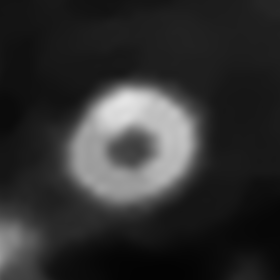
Cardiac SPECT, 99mTc-sestamibi at rest.
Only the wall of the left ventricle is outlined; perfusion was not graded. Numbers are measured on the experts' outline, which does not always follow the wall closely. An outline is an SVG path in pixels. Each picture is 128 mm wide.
On short-axis slices the anterior wall is at the top and the septum on the left; the apex points right on the vertical and up on the horizontal long axis.
Apical short-axis slice.
Wall outline M120 88L153 90L178 100L191 112L192 164L173 183L134 202L106 201L80 184L71 169V147L83 119L99 99Z; cavity M130 132L147 137L148 154L136 165L125 167L109 156L108 146Z.
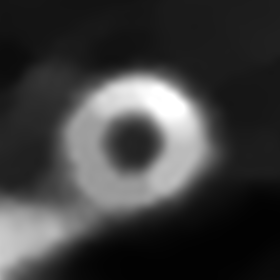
Mid-ventricular short-axis slice.
Wall outline M124 74H159L194 100L209 130V156L190 183L174 195L163 196L153 204H129L115 213H89L71 180L67 123L88 93Z; cavity M121 118H141L156 132L157 154L141 169L115 167L103 147L105 136Z.
Mean counts as a share of the ventricle's peak: anterior wall 80%, lateral wall 69%, inferior wall 57% and septum 58%.
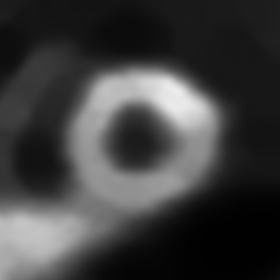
Short axis, basal third.
Wall outline M131 67H161L182 78L216 105L217 131L210 140L207 163L187 186L130 214L107 215L79 192L75 115L87 87L97 78L117 76Z; cavity M130 102L152 113L174 133L175 158L160 171H116L106 160V132Z.
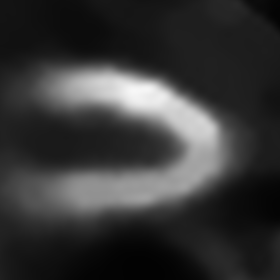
Vertical long axis.
Wall outline M103 66L119 74H143L213 114L223 130L224 158L218 171L193 191L174 194L160 203L72 207L58 198L55 187L69 174L159 169L181 154L180 144L164 126L143 116H127L117 109H100L89 102H65L51 89V82L71 68Z.
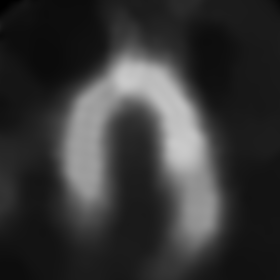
Horizontal long axis.
Wall outline M121 54L146 56L169 66L183 83L184 98L199 119V132L209 147L206 167L215 196L212 224L199 236H192L183 227V198L163 169L156 119L141 103L125 102L105 123L101 162L106 175L103 198L98 204H90L64 171L69 120L76 103L106 75L108 64Z.
Outlined in 3D, the left ventricular wall measures 157 mL.